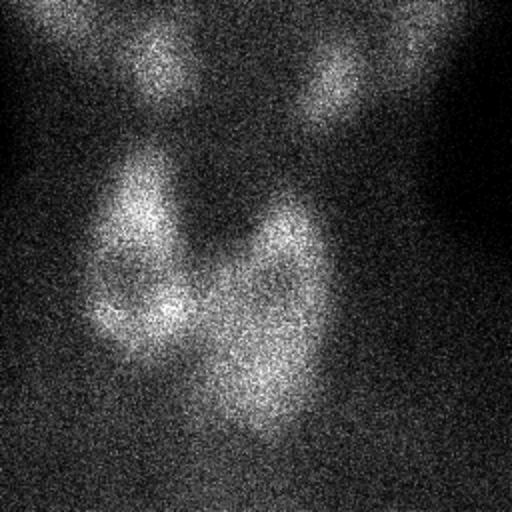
Anterior.
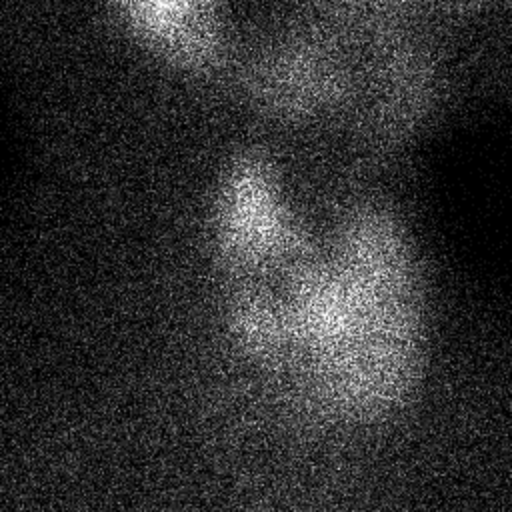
RAO.
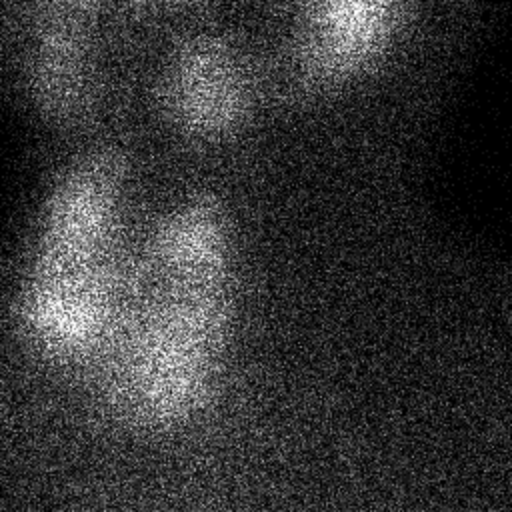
LAO.
Thyroid scan on a gamma camera (technetium-99m pertechnetate).
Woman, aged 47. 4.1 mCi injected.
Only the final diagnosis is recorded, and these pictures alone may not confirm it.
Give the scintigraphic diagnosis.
Multinodular goiter.